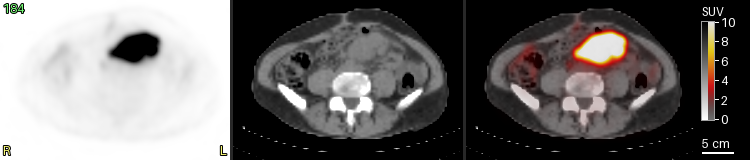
PET/CT with FDG, axial slices, top to bottom.
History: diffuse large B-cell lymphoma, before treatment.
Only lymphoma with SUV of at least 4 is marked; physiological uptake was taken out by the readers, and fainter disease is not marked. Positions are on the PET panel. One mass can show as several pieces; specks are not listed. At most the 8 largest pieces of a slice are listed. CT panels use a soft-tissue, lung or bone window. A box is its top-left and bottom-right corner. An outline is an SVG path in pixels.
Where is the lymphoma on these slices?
Slice 184, pelvis: tumour mainly on the left, crossing the midline, outline M131 32L118 40L114 47L107 51L109 58L128 65H142L147 60H154L160 54V38L157 35L151 32Z, SUVmax 18.9.
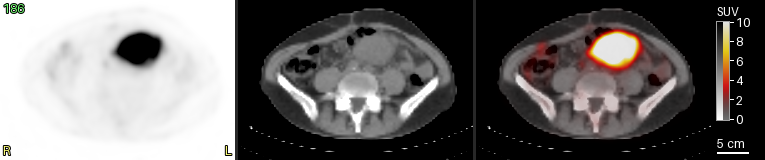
Slice 186, pelvis: tumour mainly on the left, crossing the midline, outline M138 30L126 35L115 46L112 54L121 63H126L134 68H149L158 61L165 46L159 35Z, SUVmax 18.1.
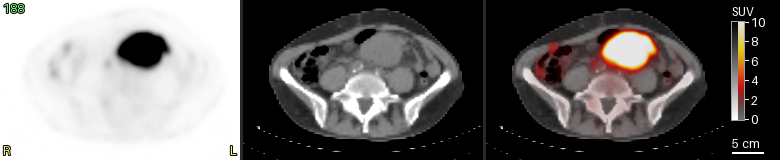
Slice 188, pelvis: tumour mainly on the left, crossing the midline, outline M138 30L131 32L120 41L115 57L121 63L131 65L138 70H152L170 54V46L162 35L149 30Z, SUVmax 18.1.
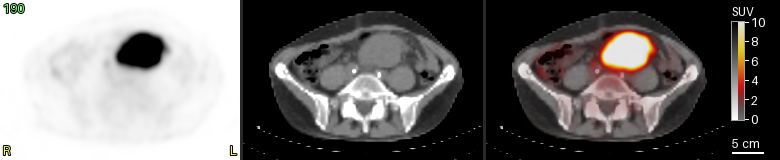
Slice 190, pelvis: tumour mainly on the left, crossing the midline, outline M134 32L120 43L115 51V62L121 68L128 70L156 68L163 61L168 46L159 35H154L151 32Z, SUVmax 18.0.
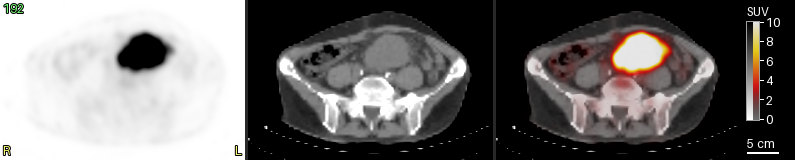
Slice 192, pelvis: tumour mainly on the left, crossing the midline, outline M139 32L120 48L115 56L117 66L121 70L146 73L149 70H157L175 52L169 42L161 37L151 32Z, SUVmax 17.9.
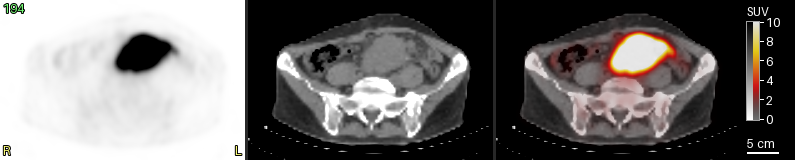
Slice 194, pelvis: tumour mainly on the left, crossing the midline, outline M139 32L136 35H131L120 46L115 56L113 65L123 75L149 73L172 55L178 54V49L164 37L152 35L149 32Z, SUVmax 18.9.
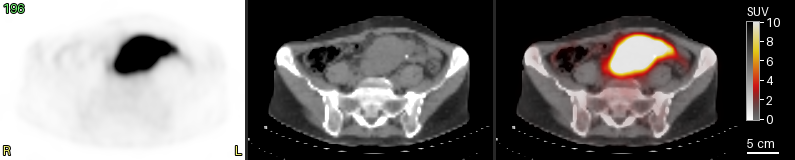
Slice 196, pelvis: tumour mainly on the left, crossing the midline, outline M133 35L122 41L110 67L121 78L149 73L162 60L174 58L180 54L178 46L169 40L154 35Z, SUVmax 18.6.
On these slices: tumour at the level of the pelvis, mainly on the left, crossing the midline, SUVmax 18.9.